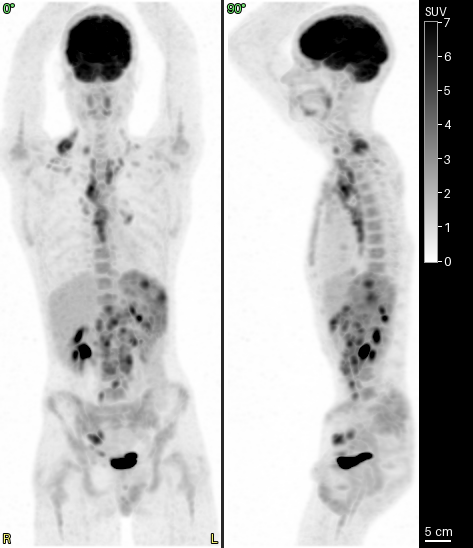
Whole-body FDG PET MIP from 2 directions, grey scale SUV 0 to 7.
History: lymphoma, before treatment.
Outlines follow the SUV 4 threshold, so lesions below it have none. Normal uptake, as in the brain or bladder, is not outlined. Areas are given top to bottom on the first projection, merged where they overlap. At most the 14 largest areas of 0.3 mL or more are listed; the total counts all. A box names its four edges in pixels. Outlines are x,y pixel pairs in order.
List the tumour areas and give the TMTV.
1. Box left=58, top=140, right=72, bottom=154: from the neck to the thoracic inlet, on the right, 9.2 mL, SUVmax 6.3.
2. Box left=106, top=172, right=112, bottom=184: in the mediastinum, on the left, 1.5 mL, SUVmax 5.2.
3. Box left=86, top=180, right=98, bottom=200: in the mediastinum, on the right, 7.4 mL, SUVmax 7.2.
4. Outline [102,216,94,220,94,224,98,227,100,240,104,242,106,240,104,237,104,221,106,216]: from the chest to the diaphragm, near the midline, 5.4 mL, SUVmax 6.1.
5. Box left=140, top=280, right=150, bottom=290: in the spleen, 3.9 mL, SUVmax 5.9.
6. Box left=156, top=290, right=166, bottom=306: in the spleen, 4.9 mL, SUVmax 5.8.
7. Box left=106, top=306, right=112, bottom=314: at the level of the abdomen, near the midline, 1.8 mL, SUVmax 5.5.
8. Outline [116,313,115,318,110,318,108,331,118,326,118,321,123,316]: at the level of the abdomen, on the left, 4.0 mL, SUVmax 6.3.
9. Box left=96, top=320, right=102, bottom=330: at the level of the abdomen, on the right, 1.1 mL, SUVmax 5.2.
10. Box left=142, top=322, right=150, bottom=330: at the level of the abdomen, on the left, 1.3 mL, SUVmax 5.2.
11. Outline [111,333,107,338,102,336,100,338,104,347,104,352,106,353,104,356,110,354,108,349,110,348,111,334]: at the level of the abdomen, near the midline, 4.2 mL, SUVmax 6.3.
12. Box left=120, top=354, right=132, bottom=374: at the level of the abdomen, on the left, 6.0 mL, SUVmax 6.3.
13. Box left=104, top=362, right=116, bottom=374: at the level of the abdomen, near the midline, 2.5 mL, SUVmax 4.8.
14. Outline [98,432,97,436,90,434,88,436,94,444,100,444,102,432]: at the level of the pelvis, on the right, 3.9 mL, SUVmax 6.5.
TMTV 58 mL, highest SUV 7.2. Tumour above and below the diaphragm.
Tissue diagnosis: Hodgkin lymphoma.